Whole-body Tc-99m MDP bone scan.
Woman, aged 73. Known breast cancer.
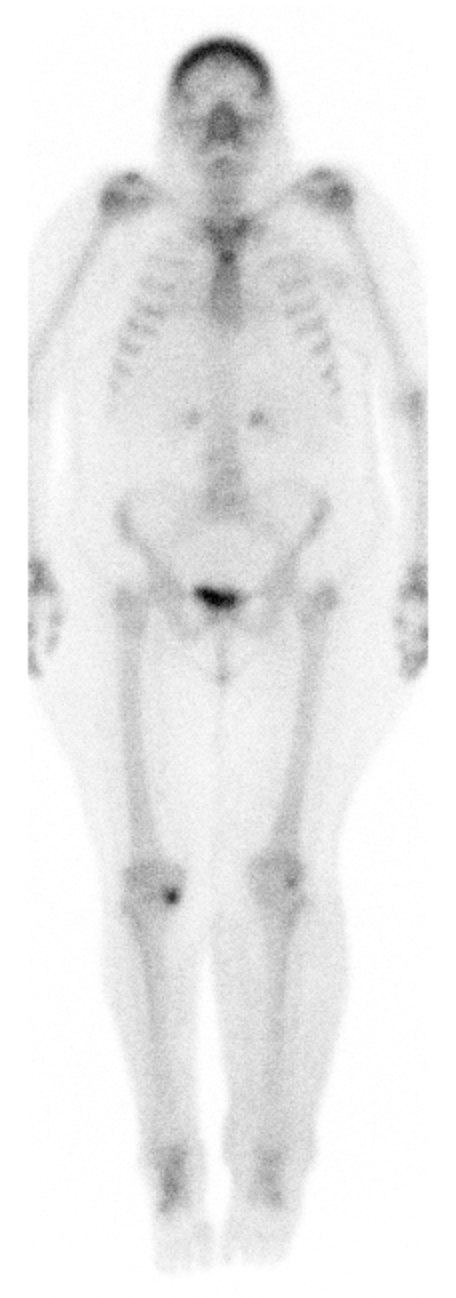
Anterior view.
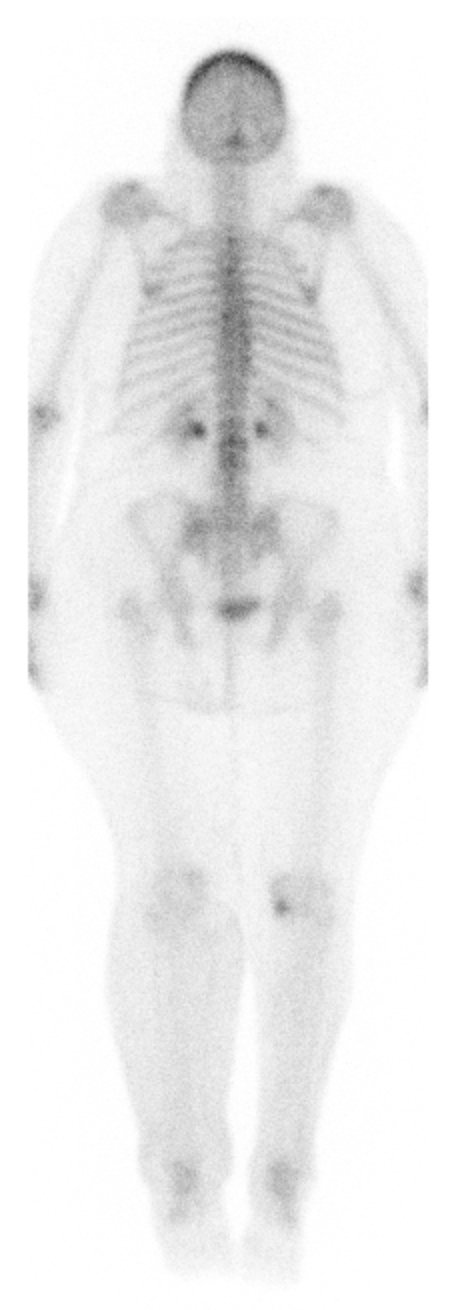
Posterior view.
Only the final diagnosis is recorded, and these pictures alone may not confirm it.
Conclusion: no bone metastases.